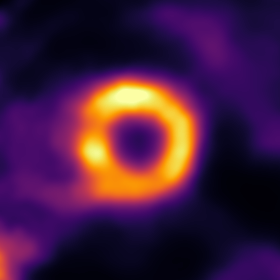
Myocardial perfusion SPECT with Tc-99m sestamibi.
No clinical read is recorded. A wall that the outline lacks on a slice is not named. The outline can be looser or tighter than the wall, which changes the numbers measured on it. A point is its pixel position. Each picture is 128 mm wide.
Apical short-axis slice.
Anterior wall at (x: 132, y: 95), lateral wall at (x: 182, y: 140), inferior wall at (x: 132, y: 187) and septum at (x: 88, y: 140).
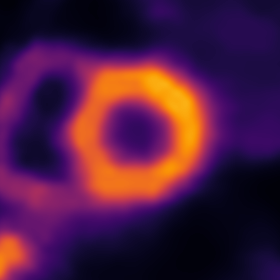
Mid-ventricular short-axis slice.
Anterior wall at (x: 138, y: 80), lateral wall at (x: 191, y: 134), inferior wall at (x: 137, y: 185) and septum at (x: 84, y: 134).
Mean counts as a share of the ventricle's peak: anterior wall 61%, lateral wall 61%, inferior wall 55% and septum 53%.
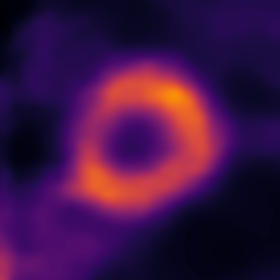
Short axis, basal third.
Anterior wall at (x: 149, y: 87), lateral wall at (x: 197, y: 136), inferior wall at (x: 149, y: 189) and septum at (x: 89, y: 138).
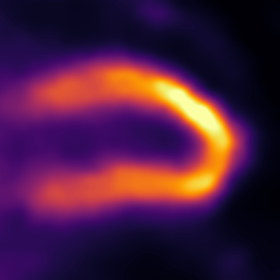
Vertical long-axis slice.
Anterior wall at (x: 135, y: 82), apex at (x: 218, y: 136) and inferior wall at (x: 135, y: 185).
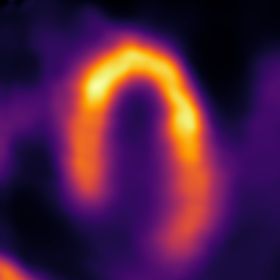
Horizontal long axis.
Apex at (x: 133, y: 58), lateral wall at (x: 190, y: 146) and septum at (x: 84, y: 145).